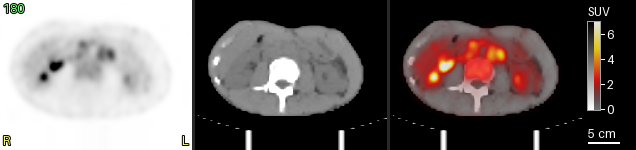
Axial 18F-FDG PET/CT slices; each shows PET in inverted grey, CT and fused PET/CT.
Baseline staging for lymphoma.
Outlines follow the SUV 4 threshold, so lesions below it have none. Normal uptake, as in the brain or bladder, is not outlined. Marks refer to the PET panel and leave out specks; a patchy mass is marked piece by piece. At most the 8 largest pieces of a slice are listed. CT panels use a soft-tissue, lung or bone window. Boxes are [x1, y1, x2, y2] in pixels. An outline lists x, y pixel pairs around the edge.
{"slice": 180, "level": "abdomen", "tumour": [{"place": "on the left", "box": [107, 50, 114, 59], "suv_max": 5.3}]}
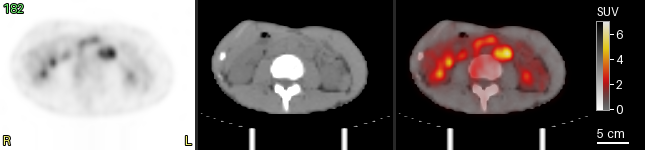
{"slice": 182, "level": "abdomen", "tumour": [{"place": "on the left", "box": [100, 47, 115, 58], "suv_max": 6.3}]}
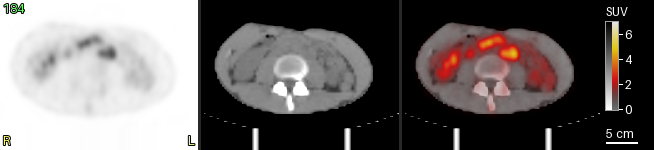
{"slice": 184, "level": "abdomen", "tumour": [{"place": "near the midline", "box": [83, 40, 90, 45], "suv_max": 4.2}, {"place": "on the left", "box": [103, 50, 115, 58], "suv_max": 4.9}]}
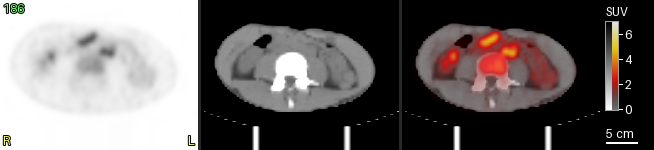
{"slice": 186, "level": "abdomen", "tumour": [{"place": "near the midline", "box": [80, 35, 95, 45], "suv_max": 4.6}, {"place": "on the left", "box": [103, 50, 113, 55], "suv_max": 4.4}]}
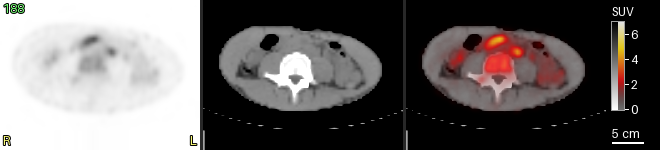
{"slice": 188, "level": "abdomen", "tumour": [{"place": "near the midline", "box": [85, 37, 97, 42], "suv_max": 4.7}]}
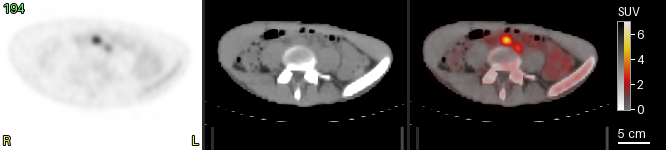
{"slice": 194, "level": "abdomen", "tumour": [{"place": "near the midline", "box": [93, 38, 100, 43], "suv_max": 5.2}]}
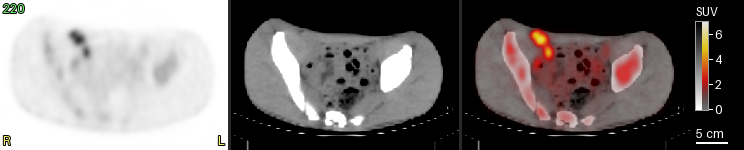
{"slice": 220, "level": "pelvis", "tumour": [{"place": "on the right", "box": [70, 32, 83, 45], "suv_max": 5.7}]}
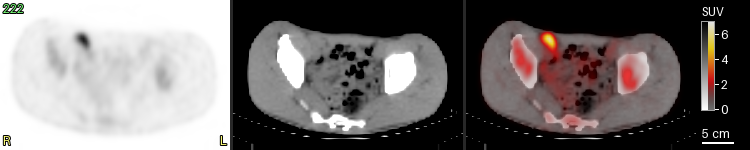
{"slice": 222, "level": "pelvis", "tumour": [{"place": "on the right", "box": [77, 35, 88, 47], "suv_max": 6.3}]}
These slices show tumour from the abdomen to the pelvis, on both sides; the highest SUV on them is 6.3.
Tissue diagnosis: Hodgkin lymphoma.